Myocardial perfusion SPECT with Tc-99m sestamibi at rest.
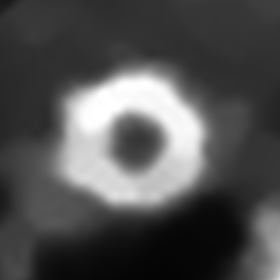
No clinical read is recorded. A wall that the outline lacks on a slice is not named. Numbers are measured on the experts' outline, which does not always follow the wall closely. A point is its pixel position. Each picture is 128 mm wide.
Short axis, apical third.
Anterior wall at (x: 135, y: 89), lateral wall at (x: 188, y: 135), inferior wall at (x: 134, y: 190) and septum at (x: 84, y: 135).
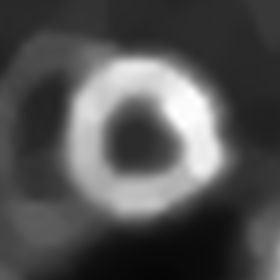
Mid-ventricular short-axis slice.
Anterior wall at (x: 143, y: 75), lateral wall at (x: 199, y: 135), inferior wall at (x: 143, y: 197) and septum at (x: 84, y: 135).
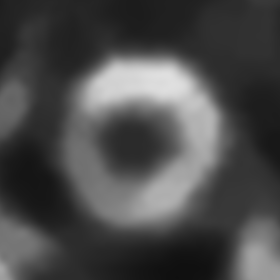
Short axis, basal third.
Anterior wall at (x: 146, y: 79), lateral wall at (x: 203, y: 138), inferior wall at (x: 146, y: 204) and septum at (x: 80, y: 138).
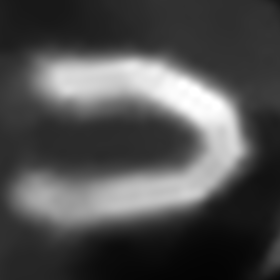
Vertical long axis.
Anterior wall at (x: 127, y: 75), apex at (x: 224, y: 143) and inferior wall at (x: 127, y: 198).
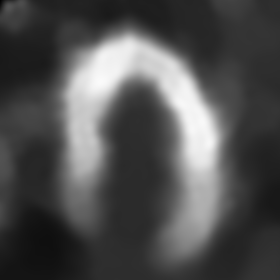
Horizontal long axis.
Apex at (x: 137, y: 55), lateral wall at (x: 202, y: 143) and septum at (x: 82, y: 143).